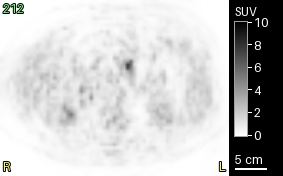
FDG PET cross-sections from the top down.
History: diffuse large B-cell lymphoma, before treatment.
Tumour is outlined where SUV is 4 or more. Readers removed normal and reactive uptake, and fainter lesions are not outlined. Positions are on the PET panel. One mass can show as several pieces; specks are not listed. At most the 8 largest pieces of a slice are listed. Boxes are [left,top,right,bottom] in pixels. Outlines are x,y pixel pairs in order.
Slice 212, abdomen: tumour on the left, box [126,60,133,73], SUVmax 7.9.
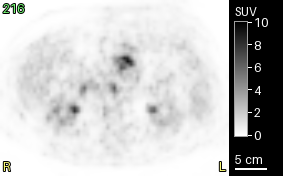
Slice 216, abdomen:
- Near the midline, box [110,83,116,93], SUVmax 6.4
- On the left, outline [118,56,116,61,120,73,129,66,136,66,131,56], SUVmax 9.3
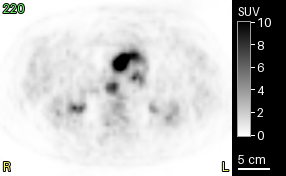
Slice 220, abdomen:
- Near the midline, box [106,80,119,93], SUVmax 8.4
- On the left, outline [130,50,113,57,114,73,125,73,131,63,134,66,146,62,139,50], SUVmax 17.0
- On the left, box [130,70,143,83], SUVmax 8.9
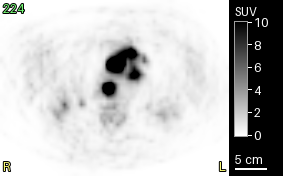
Slice 224, abdomen:
- Near the midline, box [100,80,116,100], SUVmax 25.5
- On the left, outline [121,46,106,58,106,72,110,76,124,76,130,83,139,83,143,71,136,65,139,63,139,50,134,46], SUVmax 24.1
- On the left, box [143,57,146,63], SUVmax 6.2
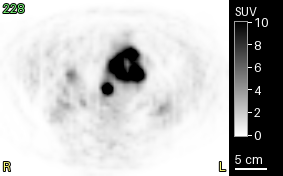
Slice 228, abdomen:
- On the right, box [66,70,76,80], SUVmax 5.4
- Mainly on the left, crossing the midline, outline [127,43,106,61,106,78,100,83,103,96,112,96,116,92,114,80,139,86,146,79,146,71,139,62,142,58,139,50], SUVmax 27.0
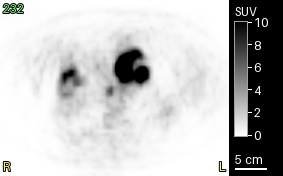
Slice 232, abdomen:
- On the right, outline [72,62,60,74,60,92,64,96,73,95,72,90,64,91,68,83,84,85], SUVmax 11.0
- Near the midline, box [106,86,116,96], SUVmax 7.4
- On the left, outline [131,46,123,50,113,64,113,76,119,84,120,93,125,93,128,86,134,83,142,86,149,82,149,67,143,62,146,57,138,46], SUVmax 25.8
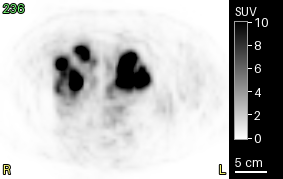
Slice 236, abdomen:
- On the right, outline [77,43,73,47,73,55,80,62,79,66,75,66,68,56,58,56,53,61,53,69,60,75,53,84,53,92,65,99,69,96,76,99,83,89,86,74,80,71,80,67,88,63,91,73,92,74,96,66,96,57,90,52,89,43], SUVmax 25.6
- Mainly on the left, crossing the midline, outline [127,50,120,53,116,61,116,75,106,87,106,95,110,99,116,99,114,90,142,93,153,82,149,70,139,61,139,54,135,50], SUVmax 24.7
These slices show tumour at the level of the abdomen, on both sides; the highest SUV on them is 27.0.